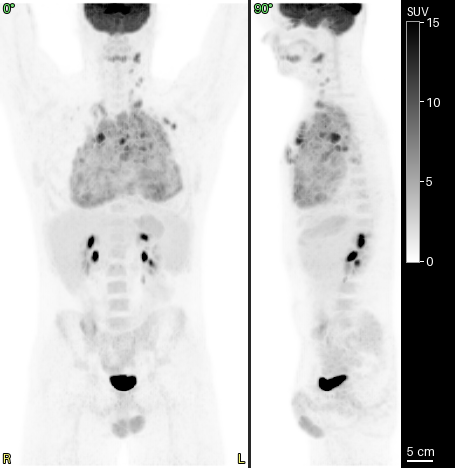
Whole-body FDG PET MIP from 2 directions, grey scale SUV 0 to 15.
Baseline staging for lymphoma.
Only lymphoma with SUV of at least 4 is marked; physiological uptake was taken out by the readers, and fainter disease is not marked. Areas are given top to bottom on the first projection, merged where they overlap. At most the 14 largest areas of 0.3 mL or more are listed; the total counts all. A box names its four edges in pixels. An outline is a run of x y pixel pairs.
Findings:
At the level of the neck, on the left: 2.7 mL, SUVmax 9.8, box left=133, top=52, right=140, bottom=64.
At the level of the neck, near the midline: 3.3 mL, SUVmax 7.2, box left=108, top=56, right=126, bottom=62.
From the thoracic inlet to the chest, on both sides of the midline: 375 mL, SUVmax 13.8, outline 138 100 142 106 138 108 138 114 142 112 160 124 160 132 166 134 166 142 170 148 170 152 168 148 158 150 158 144 150 154 162 150 166 152 166 178 170 184 168 192 172 194 178 186 174 166 178 166 182 188 172 198 156 202 146 198 144 188 138 188 138 182 132 186 132 194 128 190 118 192 112 200 96 206 78 206 74 200 74 188 78 182 76 176 82 172 86 180 104 158 94 148 82 152 84 144 92 142 90 138 96 136 96 130 104 118 116 126 118 116 126 112 130 116 134 110 132 108.
At the level of the lower neck and thoracic inlet, on the right: 2.4 mL, SUVmax 5.7, box left=98, top=105, right=108, bottom=116.
At the level of the chest, on the left: 1.7 mL, SUVmax 9.1, box left=164, top=118, right=175, bottom=129.
At the level of the chest, on the right: 1.5 mL, SUVmax 6.7, box left=80, top=157, right=84, bottom=163.
At the level of the chest, on the right: 0.6 mL, SUVmax 4.5, box left=75, top=160, right=77, bottom=166.
Impression: Total metabolic tumour volume (TMTV) 387 mL; SUVmax 13.8. All outlined disease lies above the diaphragm.
Histology: Hodgkin lymphoma.